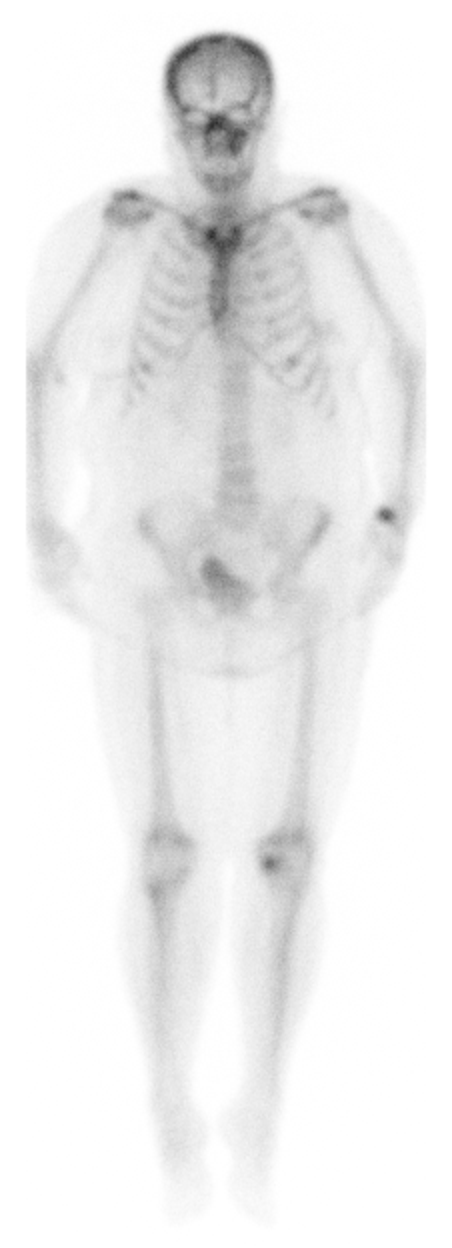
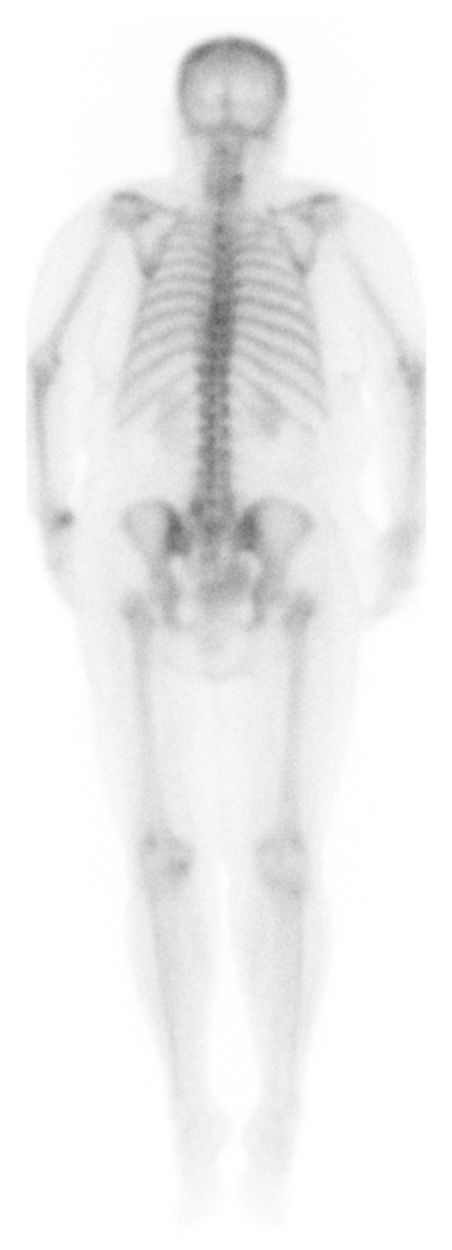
Bone scintigraphy of the whole body.
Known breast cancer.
Anterior and posterior views.
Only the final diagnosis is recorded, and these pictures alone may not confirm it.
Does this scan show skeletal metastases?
No bone metastases.